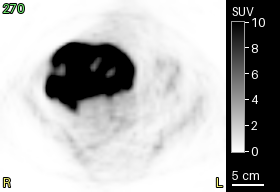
Axial 18F-FDG PET slices in inverted grey.
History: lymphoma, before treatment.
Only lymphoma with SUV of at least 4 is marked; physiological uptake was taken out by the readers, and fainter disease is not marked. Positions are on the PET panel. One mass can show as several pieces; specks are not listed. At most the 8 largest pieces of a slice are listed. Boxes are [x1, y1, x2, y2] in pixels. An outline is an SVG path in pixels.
Slice 270, pelvis: tumour on both sides of the midline, mainly on the right, outline M67 43L50 57V71L43 88L47 92V99H54L71 113H78L80 104L89 99H104L112 104L115 96H122L133 88L136 64L115 43Z, SUVmax 28.4.
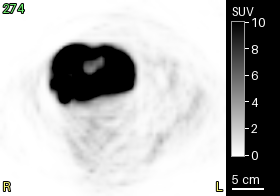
Slice 274, pelvis: tumour on both sides of the midline, mainly on the right, outline M68 43L56 51L50 61V92L56 94L64 106L75 103L77 106H89L95 100L129 93L136 86V64L126 50L112 43L92 47L89 43Z, SUVmax 28.9.
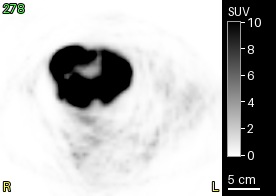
Slice 278, pelvis: tumour on both sides of the midline, mainly on the right, outline M74 44L88 50L100 48L114 50L132 66V80L128 88L108 106L94 102L88 110H78L56 98V84L50 76V58L58 50Z, SUVmax 28.4.
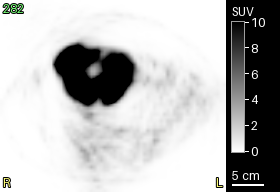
Slice 282, pelvis: tumour on both sides of the midline, mainly on the right, outline M71 43L57 53L53 61L67 96L87 109L98 103L112 106L118 103L136 82L133 57L119 50H105L102 46Z, SUVmax 26.6.
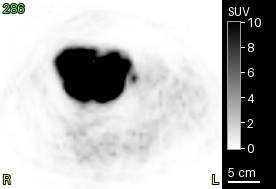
Slice 286, pelvis: tumour on both sides of the midline, mainly on the right, outline M68 46L56 54L53 64L56 75L63 82L66 95L80 106L111 103L123 95L127 80L135 83L139 78L133 72V61L119 50L101 53L95 46Z, SUVmax 29.0.
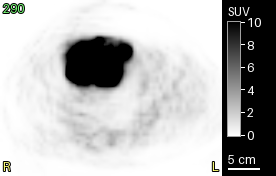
Slice 290, pelvis: tumour on both sides of the midline, mainly on the right, outline M83 37L66 44L63 72L66 78L78 90L94 86L97 90H115L123 82L126 68L133 62V45L112 37Z, SUVmax 28.5.
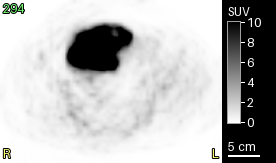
Slice 294, pelvis: tumour on both sides of the midline, outline M97 23L94 27L74 33L66 48V65L74 73L78 70L80 73H115L119 69L120 54L133 45L132 30L118 23Z, SUVmax 26.9.
On these slices: tumour at the level of the pelvis, SUVmax 29.0.
Tissue diagnosis: diffuse large B-cell lymphoma.